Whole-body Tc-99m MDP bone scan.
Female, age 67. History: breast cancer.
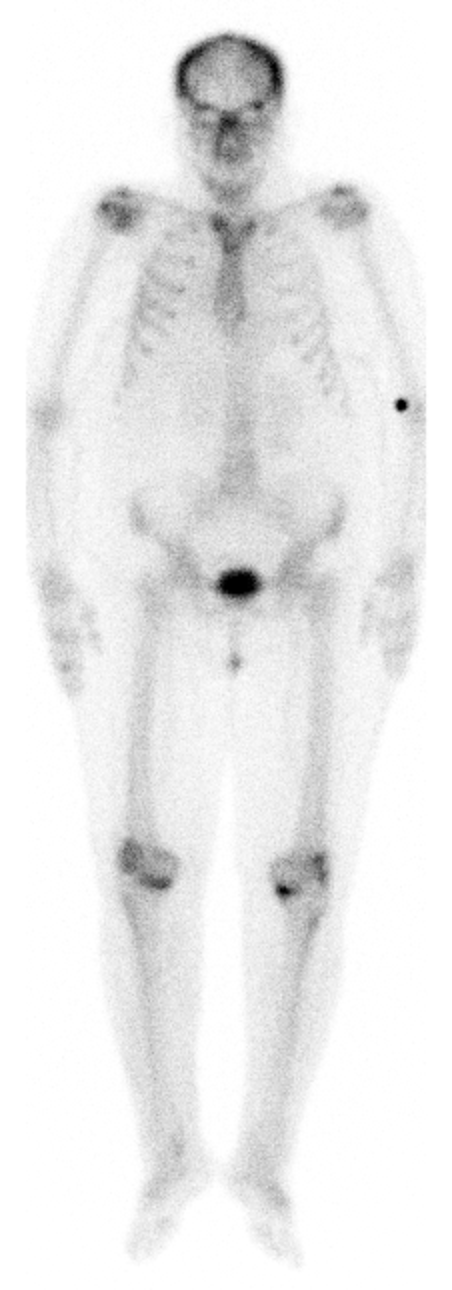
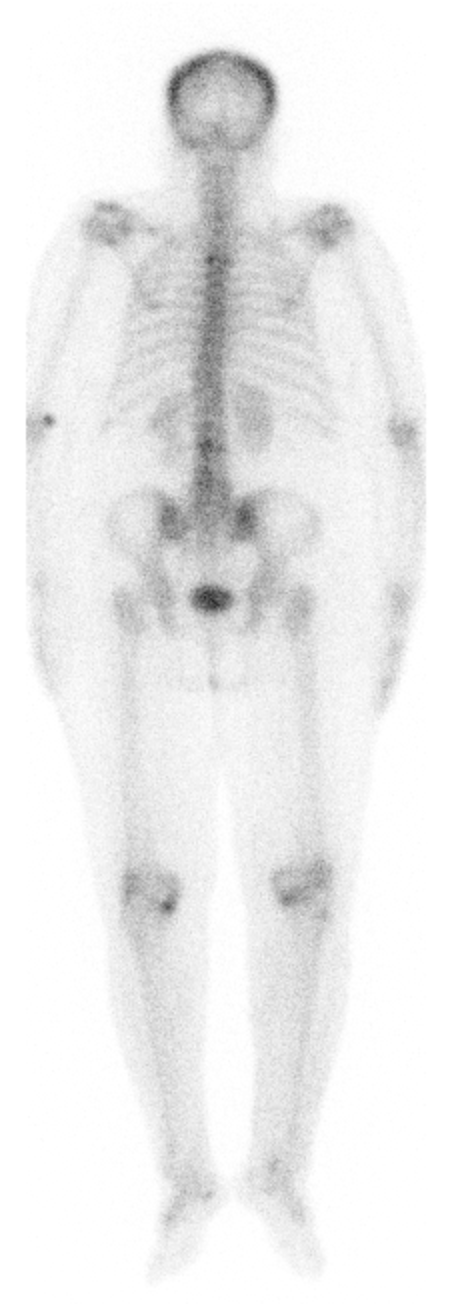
Anterior and posterior views.
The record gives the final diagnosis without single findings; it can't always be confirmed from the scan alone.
Impression: no bone metastases.